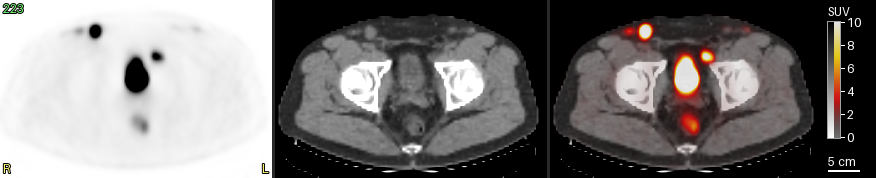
FDG PET/CT cross-sections from the top down: PET, CT and both together.
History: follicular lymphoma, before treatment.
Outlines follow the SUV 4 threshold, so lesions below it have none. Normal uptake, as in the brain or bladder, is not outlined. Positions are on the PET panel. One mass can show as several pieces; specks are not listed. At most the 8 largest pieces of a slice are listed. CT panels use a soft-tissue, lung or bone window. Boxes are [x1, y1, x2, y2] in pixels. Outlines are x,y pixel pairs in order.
Slice 223, pelvis: tumour on the right, box [77, 30, 82, 33], SUVmax 4.1; on the right, box [87, 23, 102, 40], SUVmax 26.5; on the left, box [152, 50, 165, 63], SUVmax 13.7.
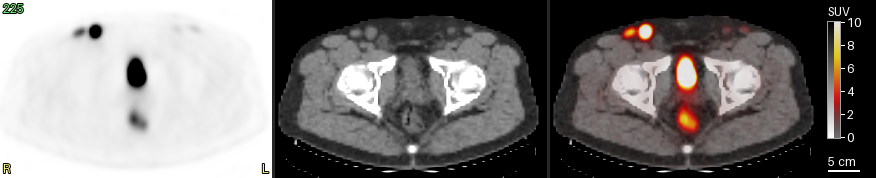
Slice 225, pelvis: tumour in the groin or lower iliac region, on the right, box [75, 28, 85, 38], SUVmax 7.5; in the groin or lower iliac region, on the right, box [87, 23, 102, 40], SUVmax 27.6.
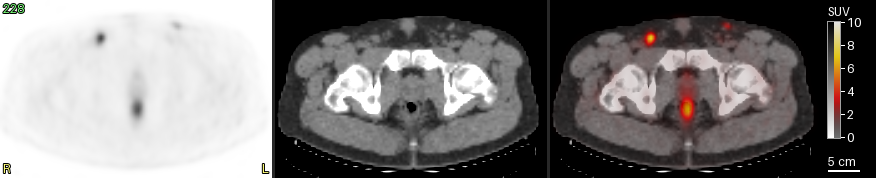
Slice 228, pelvis: tumour in the groin or lower iliac region, on the right, box [97, 33, 105, 43], SUVmax 7.5.
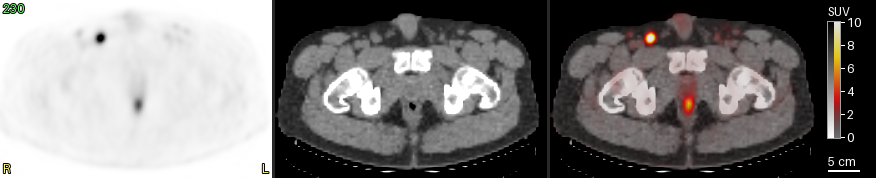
Slice 230, pelvis: tumour in the groin or lower iliac region, on the right, box [95, 33, 105, 43], SUVmax 14.7.
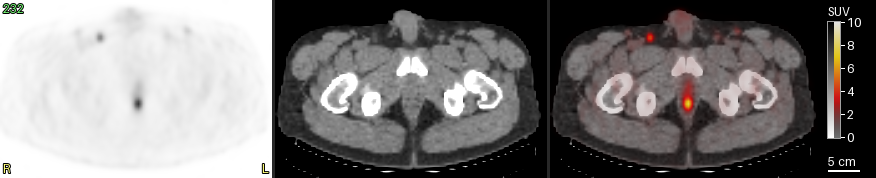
Slice 232, pelvis: tumour in the groin or lower iliac region, on the right, box [97, 35, 102, 40], SUVmax 4.6.
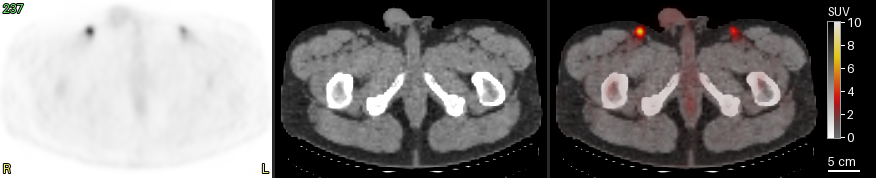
Slice 237, pelvis: tumour in the groin or lower iliac region, on the right, box [85, 28, 92, 35], SUVmax 7.5.
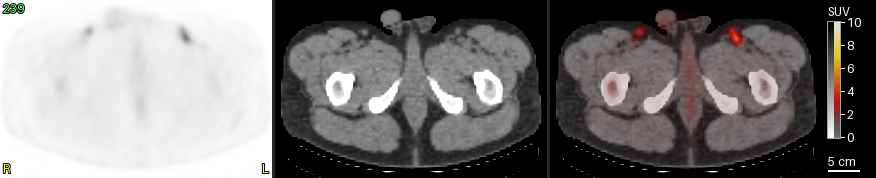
Slice 239, pelvis: tumour in the groin or lower iliac region, on the left, box [182, 35, 189, 40], SUVmax 5.5.
These slices show tumour at the level of the pelvis, mostly in the groin or lower iliac region, on both sides; the highest SUV on them is 27.6.